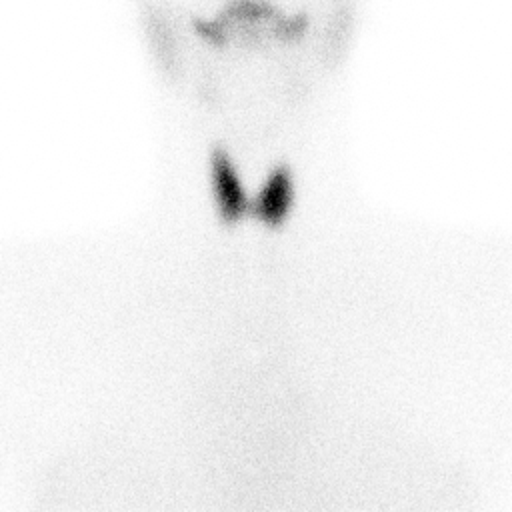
Anterior projection.
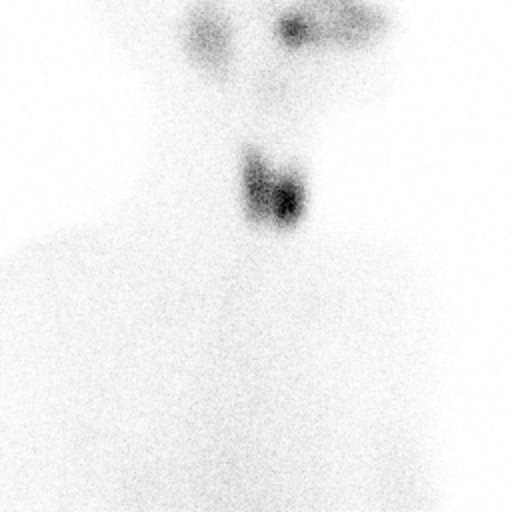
Right anterior oblique (RAO) projection.
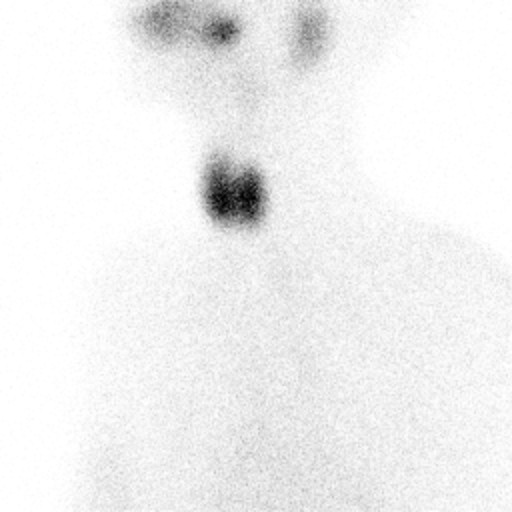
Left anterior oblique (LAO) projection.
Thyroid scintigraphy with Tc-99m pertechnetate.
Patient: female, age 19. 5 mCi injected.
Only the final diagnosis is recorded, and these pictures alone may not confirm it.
The study was read as follows: diffuse goiter.